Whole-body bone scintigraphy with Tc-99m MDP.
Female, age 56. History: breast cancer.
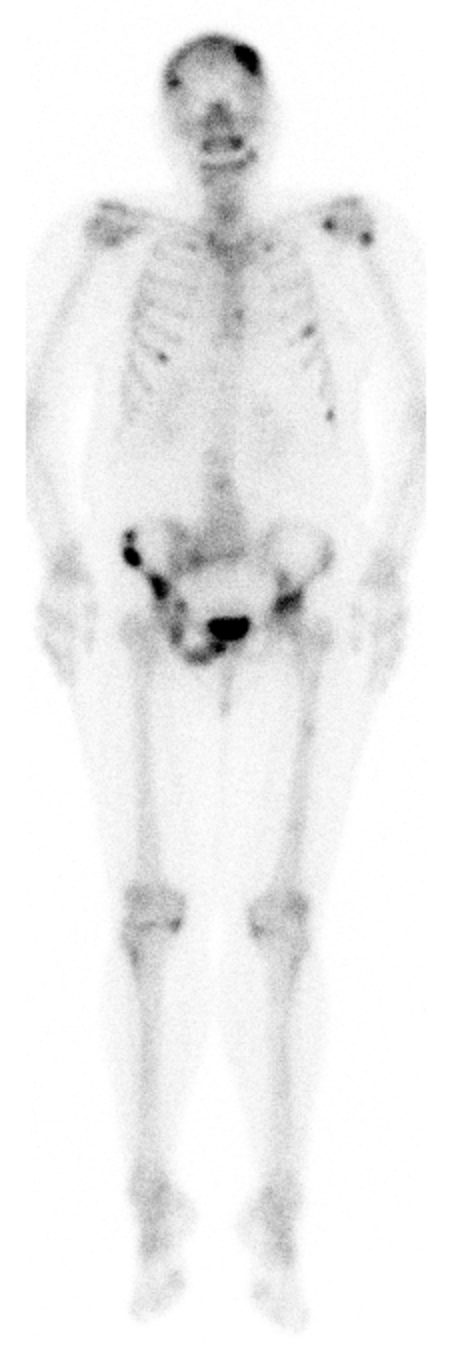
Anterior.
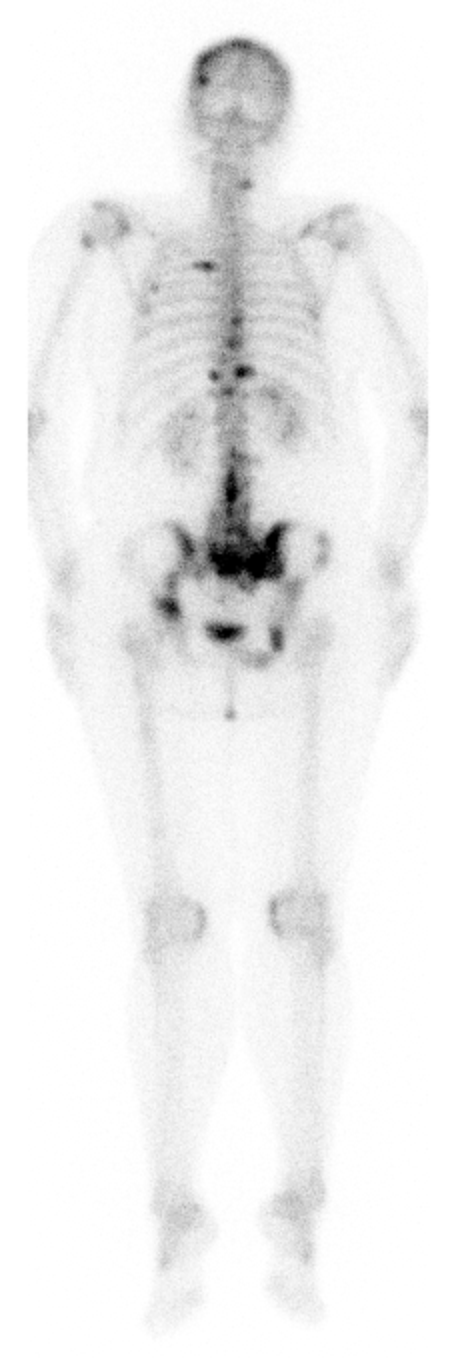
Posterior.
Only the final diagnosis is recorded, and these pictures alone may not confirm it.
Conclusion: bone metastases.